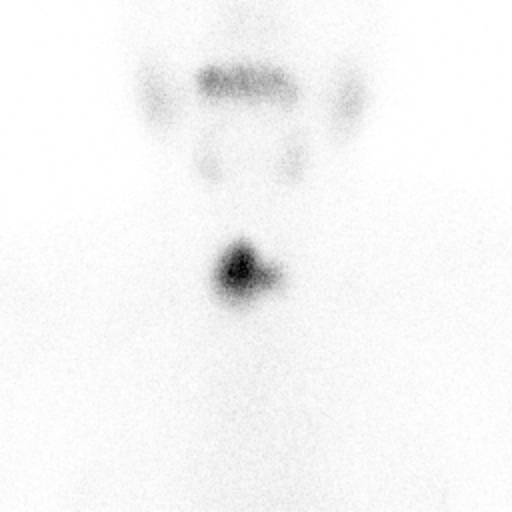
Anterior projection.
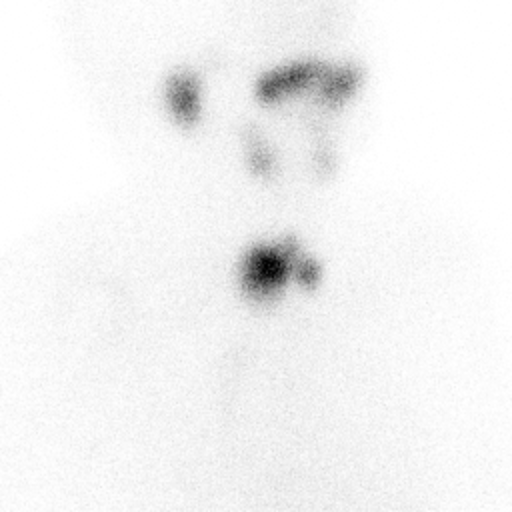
Right anterior oblique (RAO) projection.
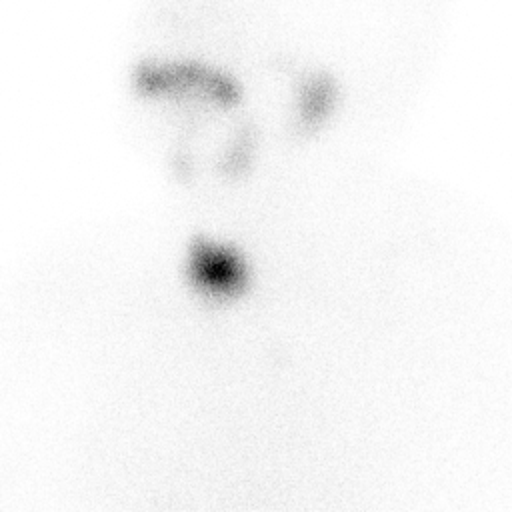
Left anterior oblique (LAO) projection.
Planar thyroid scintigraphy, 99mTc-pertechnetate.
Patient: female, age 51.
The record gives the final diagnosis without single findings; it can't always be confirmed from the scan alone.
Reported diagnosis: autonomous nodule.